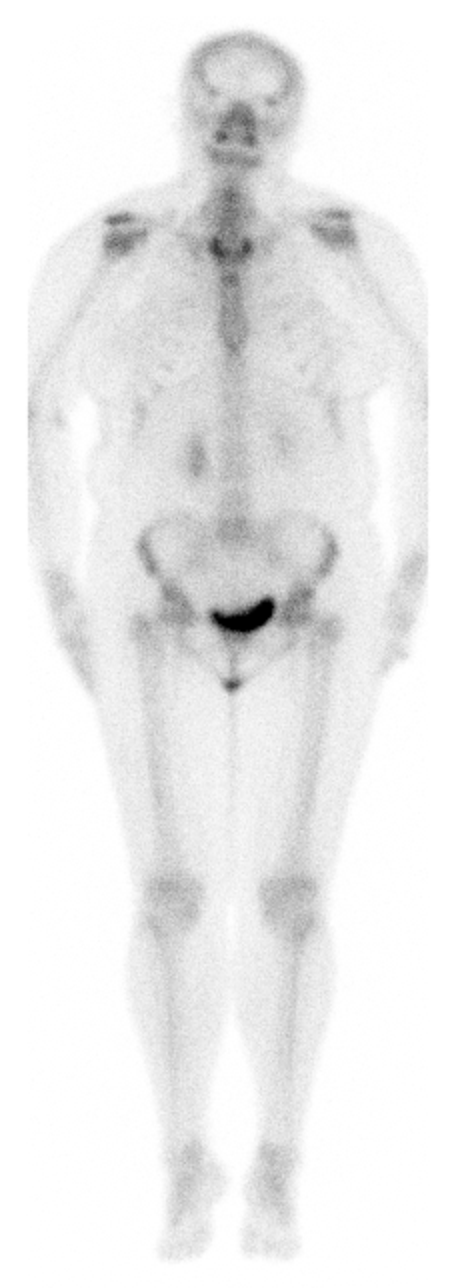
Anterior view.
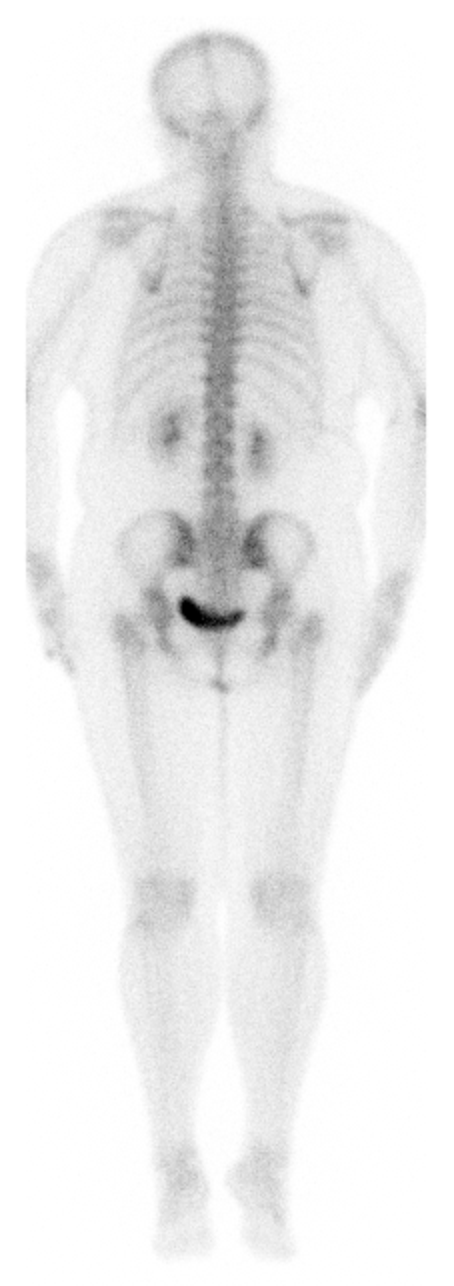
Posterior view.
Whole-body bone scintigraphy with Tc-99m MDP.
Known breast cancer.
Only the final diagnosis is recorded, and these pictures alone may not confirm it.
{"views": ["anterior", "posterior"], "diagnosis": "no bone metastases"}